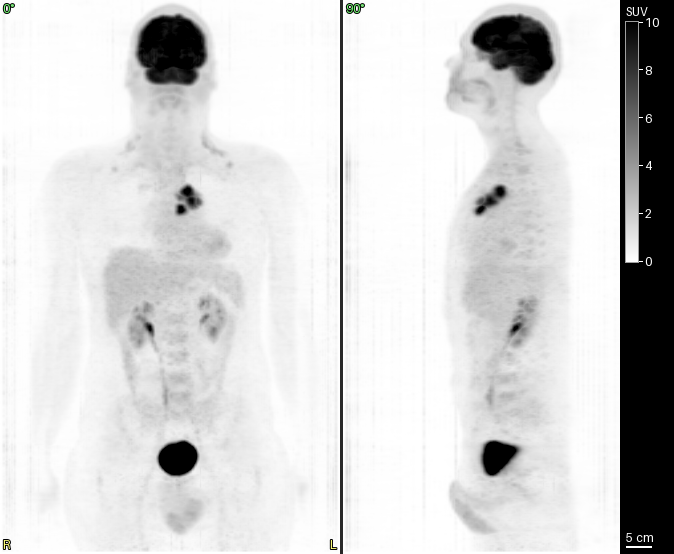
Whole-body FDG PET MIP from 2 directions, grey scale SUV 0 to 10.
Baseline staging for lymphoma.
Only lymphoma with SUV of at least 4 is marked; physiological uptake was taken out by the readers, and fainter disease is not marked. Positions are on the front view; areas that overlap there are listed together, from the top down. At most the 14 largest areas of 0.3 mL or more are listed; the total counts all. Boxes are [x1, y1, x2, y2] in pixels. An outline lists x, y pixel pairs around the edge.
[{"place": "at the level of the chest, on the left", "outline": [186, 183, 174, 196, 185, 203, 175, 205, 175, 214, 178, 216, 202, 205, 199, 194], "ml": 50.9, "suv_max": 11.9}]
Total metabolic tumour volume (TMTV) 51 mL; SUVmax 11.9. All outlined disease lies above the diaphragm.
Tissue diagnosis: Hodgkin lymphoma.